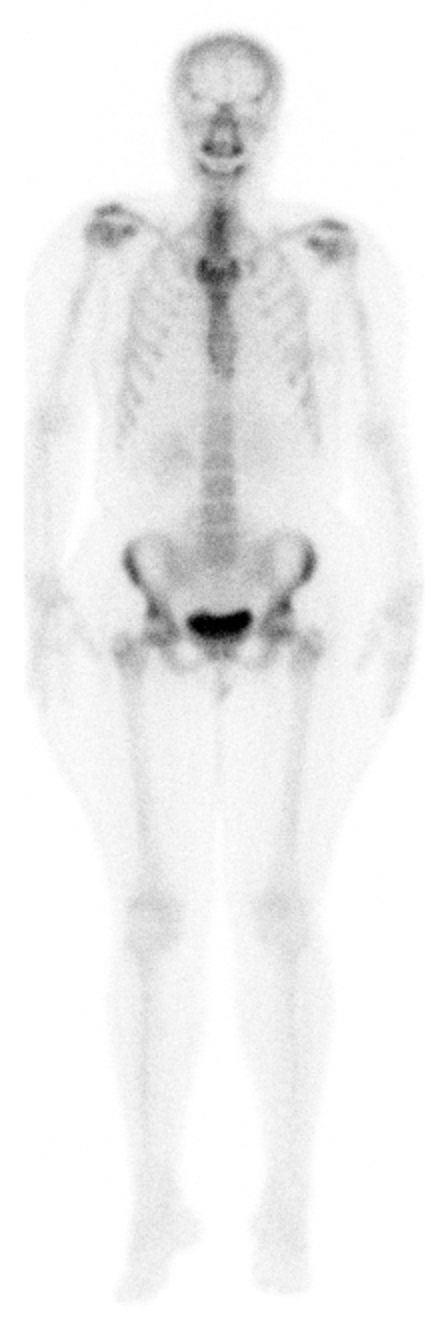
Anterior view.
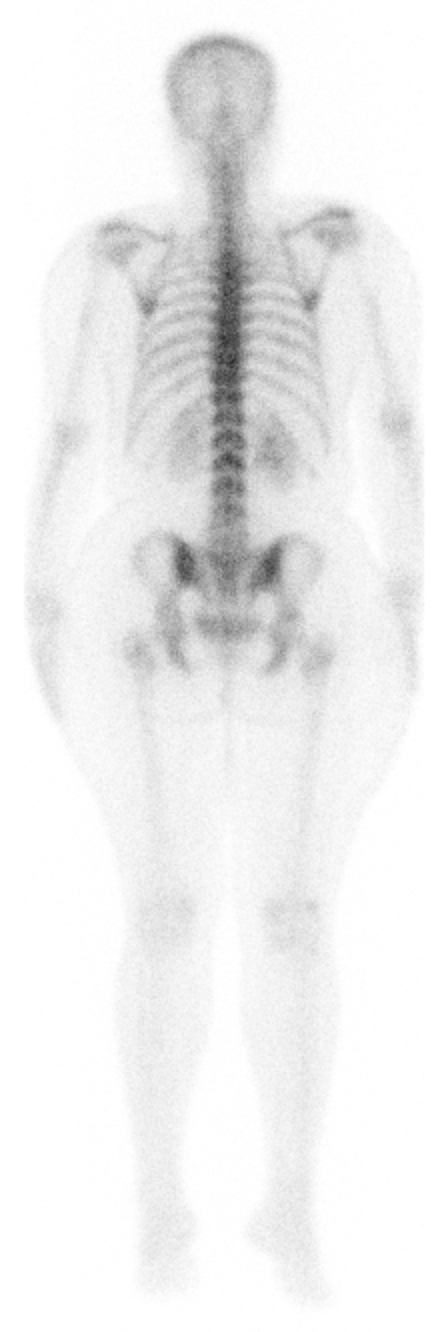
Posterior view.
Whole-body Tc-99m MDP bone scan.
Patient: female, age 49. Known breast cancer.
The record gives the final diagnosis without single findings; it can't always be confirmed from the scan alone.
{"views": ["anterior", "posterior"], "diagnosis": "no bone metastases"}